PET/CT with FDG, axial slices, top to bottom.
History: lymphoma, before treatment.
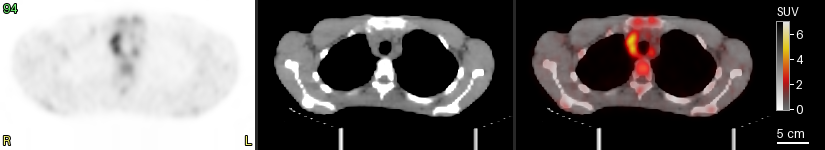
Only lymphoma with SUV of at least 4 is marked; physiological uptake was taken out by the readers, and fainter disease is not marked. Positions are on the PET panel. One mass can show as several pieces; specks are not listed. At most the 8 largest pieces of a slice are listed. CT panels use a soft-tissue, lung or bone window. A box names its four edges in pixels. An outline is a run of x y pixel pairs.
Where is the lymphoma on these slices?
Slice 94, chest: tumour in the mediastinum, on the right, box left=112, top=35, right=120, bottom=52, SUVmax 5.1.
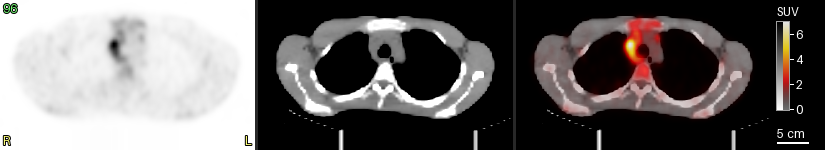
Slice 96, chest: tumour in the mediastinum, on the right, box left=110, top=40, right=120, bottom=57, SUVmax 7.2.
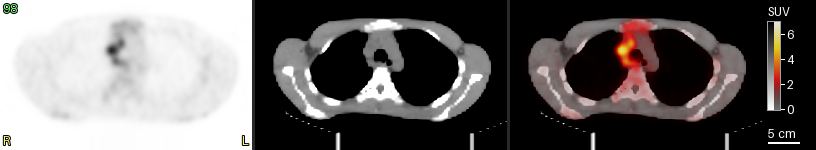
Slice 98, chest: tumour in the mediastinum, on the right, box left=107, top=45, right=117, bottom=55, SUVmax 6.1.
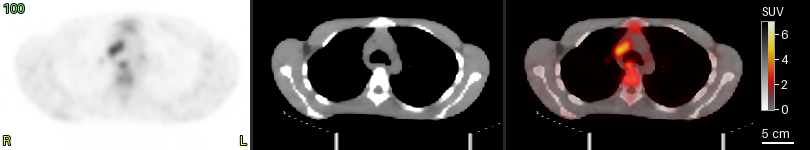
Slice 100, chest: tumour in the mediastinum, on the right, box left=110, top=45, right=122, bottom=53, SUVmax 4.9.
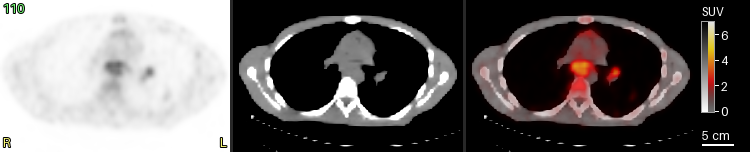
Slice 110, chest: tumour in the mediastinum, near the midline, box left=115, top=62, right=120, bottom=67, SUVmax 4.1.
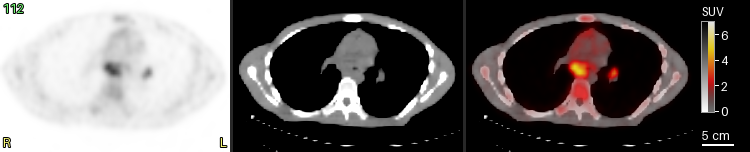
Slice 112, chest: tumour in the mediastinum, near the midline, box left=105, top=65, right=118, bottom=75, SUVmax 5.2.
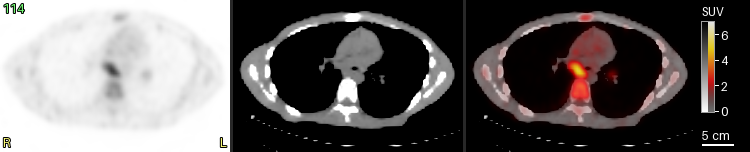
Slice 114, chest: tumour in the mediastinum, near the midline, box left=107, top=65, right=118, bottom=75, SUVmax 5.3.
On these slices: tumour at the level of the chest, in the mediastinum, SUVmax 7.2.
Tissue diagnosis: Hodgkin lymphoma.